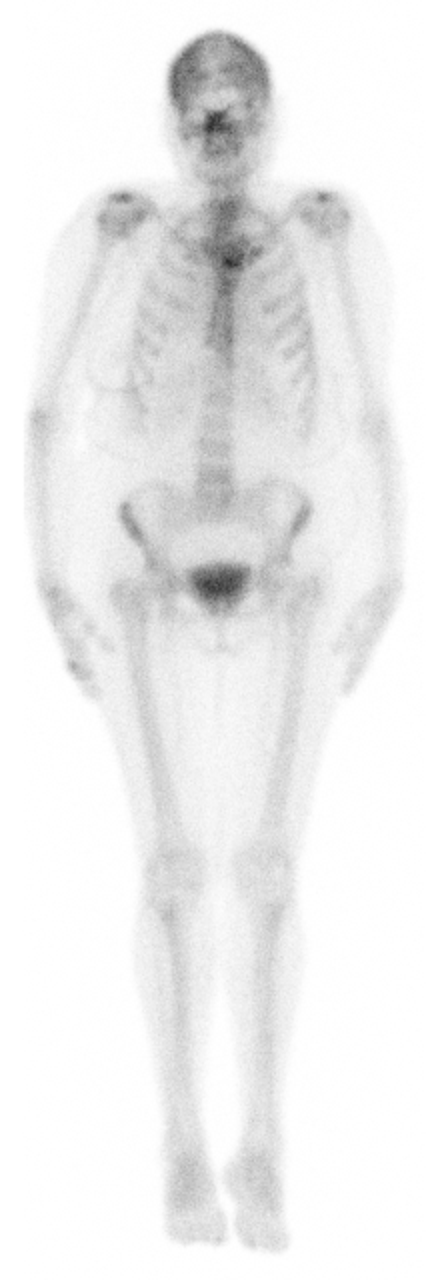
Anterior.
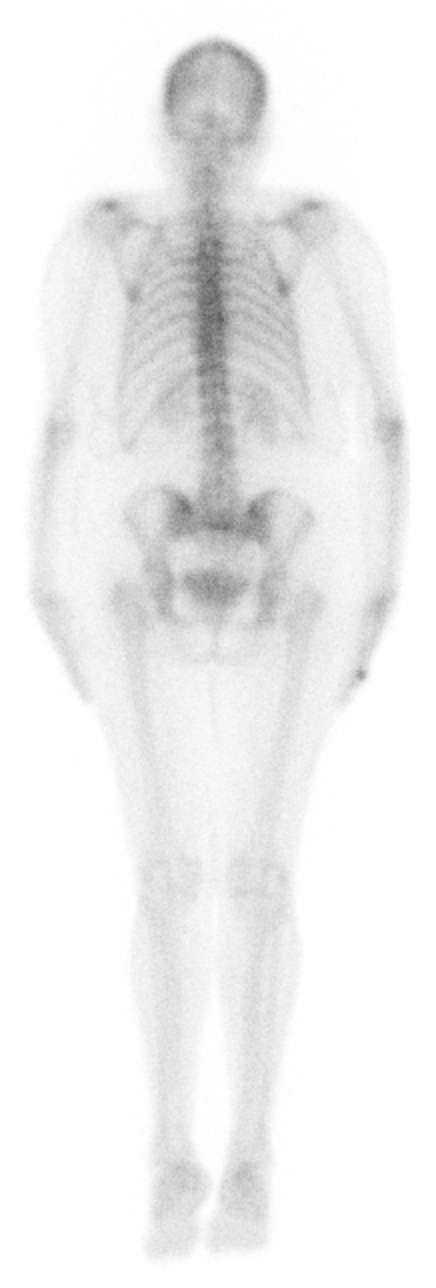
Posterior.
Whole-body bone scintigraphy with Tc-99m MDP.
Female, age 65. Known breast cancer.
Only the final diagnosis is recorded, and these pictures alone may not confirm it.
Nuclear physician's diagnosis: no bone metastases.